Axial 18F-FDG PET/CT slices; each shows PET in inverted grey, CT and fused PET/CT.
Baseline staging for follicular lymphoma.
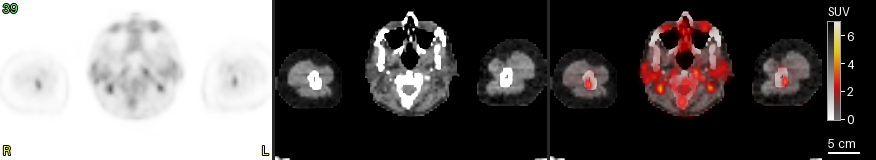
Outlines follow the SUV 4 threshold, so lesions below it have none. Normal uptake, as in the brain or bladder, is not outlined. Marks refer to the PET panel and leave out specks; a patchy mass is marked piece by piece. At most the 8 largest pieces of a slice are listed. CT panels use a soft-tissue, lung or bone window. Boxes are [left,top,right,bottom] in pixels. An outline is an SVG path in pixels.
Slice 39, neck: tumour on the right, box [109,86,112,91], SUVmax 4.7.
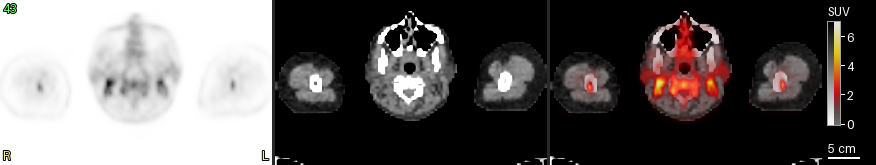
Slice 43, neck:
- On the right, box [104,79,114,91], SUVmax 6.8
- On the left, box [158,81,163,86], SUVmax 5.4
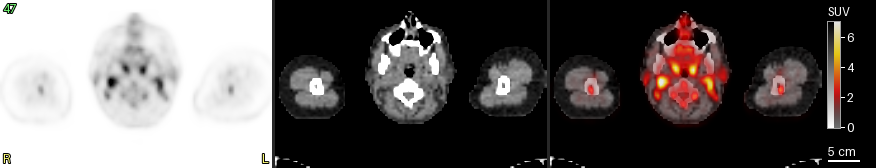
Slice 47, neck:
- On the right, box [107,76,117,89], SUVmax 8.6
- On the left, box [155,79,163,91], SUVmax 6.0
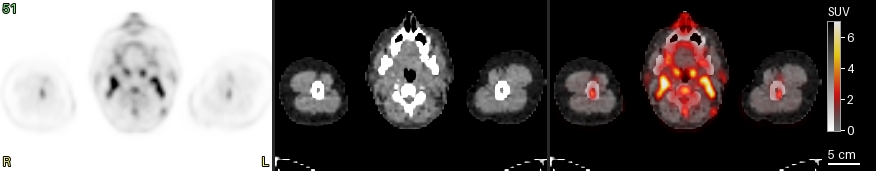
Slice 51, neck:
- On the right, outline M112 76L109 80L112 86L109 95H110L119 87V82Z, SUVmax 8.3
- On the left, outline M153 77L150 80L158 94L165 97L158 78Z, SUVmax 7.7
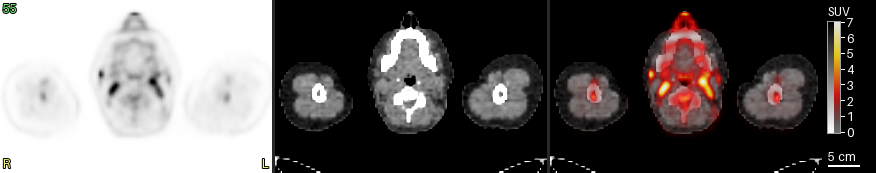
Slice 55, neck:
- On the right, box [109,81,119,94], SUVmax 7.8
- On the left, outline M156 73L150 77V86L155 88L158 96L162 98H163Z, SUVmax 7.7
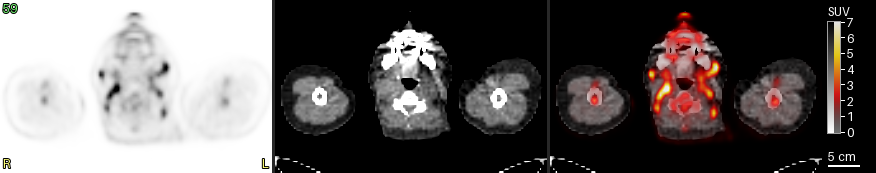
Slice 59, neck:
- On the right, outline M115 84L107 94V99L119 94V84Z, SUVmax 8.4
- On the left, box [158,92,163,97], SUVmax 5.4
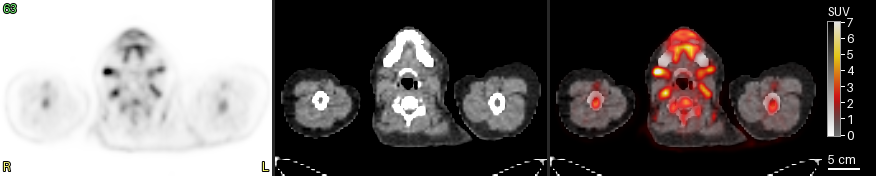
Slice 63, neck:
- On the right, box [112,89,119,97], SUVmax 6.8
- On the left, box [150,87,160,97], SUVmax 4.6
On these slices: tumour at the level of the neck, on both sides, SUVmax 8.6.